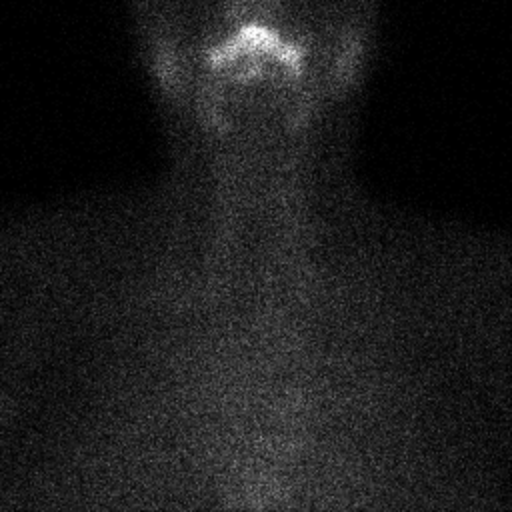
Tc-99m pertechnetate thyroid scan.
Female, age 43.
Anterior view.
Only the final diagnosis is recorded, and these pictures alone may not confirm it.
Final read: absent thyroid gland after total thyroidectomy.